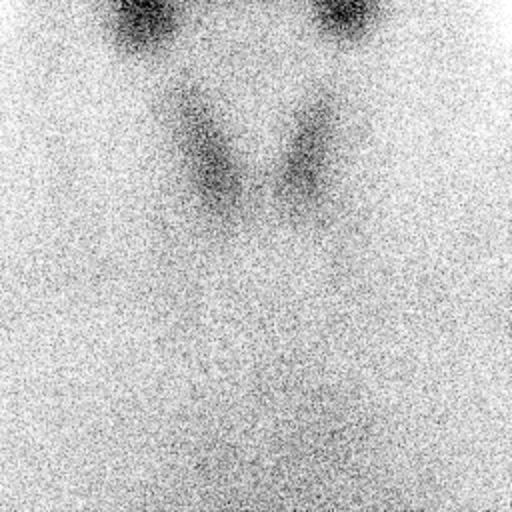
Anterior view.
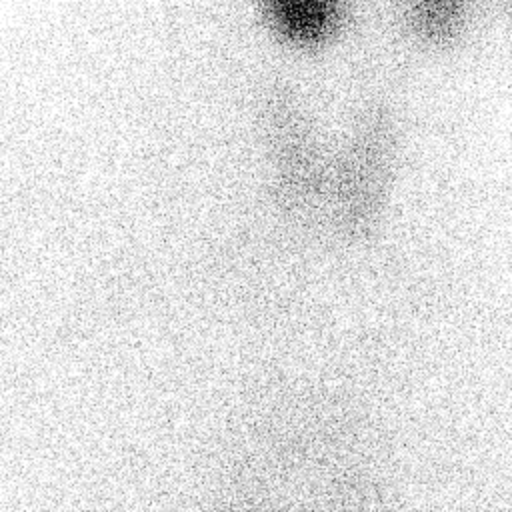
Right anterior oblique view.
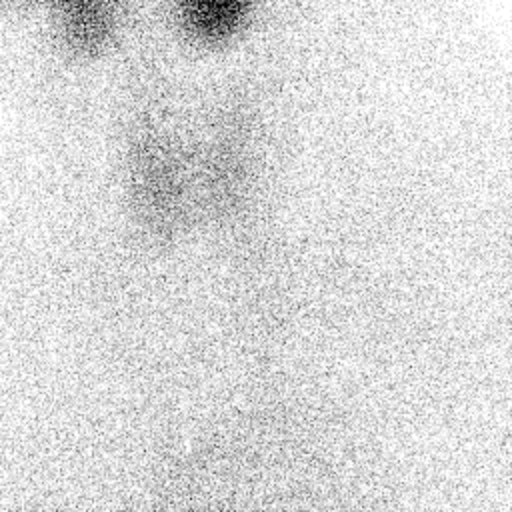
Left anterior oblique view.
Planar thyroid scintigraphy, 99mTc-pertechnetate.
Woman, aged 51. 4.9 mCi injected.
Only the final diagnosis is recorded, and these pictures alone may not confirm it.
Diagnosis: normal (preserved) thyroid gland